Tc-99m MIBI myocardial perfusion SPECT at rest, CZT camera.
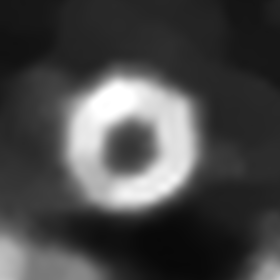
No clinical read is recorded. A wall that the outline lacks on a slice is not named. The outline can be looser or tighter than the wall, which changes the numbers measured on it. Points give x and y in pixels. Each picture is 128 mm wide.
Short axis, apical third.
Anterior wall at x=131, y=94, lateral wall at x=178, y=140, inferior wall at x=132, y=192 and septum at x=83, y=140.
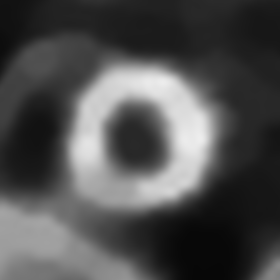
Mid-ventricular short-axis slice.
Anterior wall at x=140, y=82, lateral wall at x=194, y=136, inferior wall at x=140, y=193 and septum at x=86, y=136.
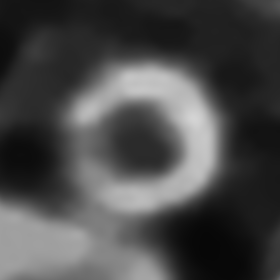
Basal short-axis slice.
Anterior wall at x=143, y=81, lateral wall at x=200, y=140, inferior wall at x=142, y=199 and septum at x=84, y=140.
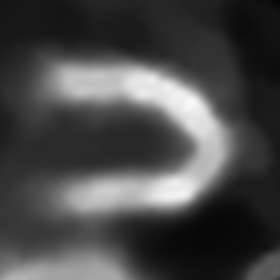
Vertical long-axis slice.
Anterior wall at x=137, y=83, apex at x=211, y=144 and inferior wall at x=137, y=194.
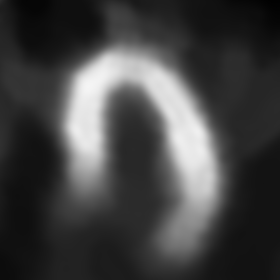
Horizontal long-axis slice.
Apex at x=131, y=66, lateral wall at x=194, y=147 and septum at x=85, y=147.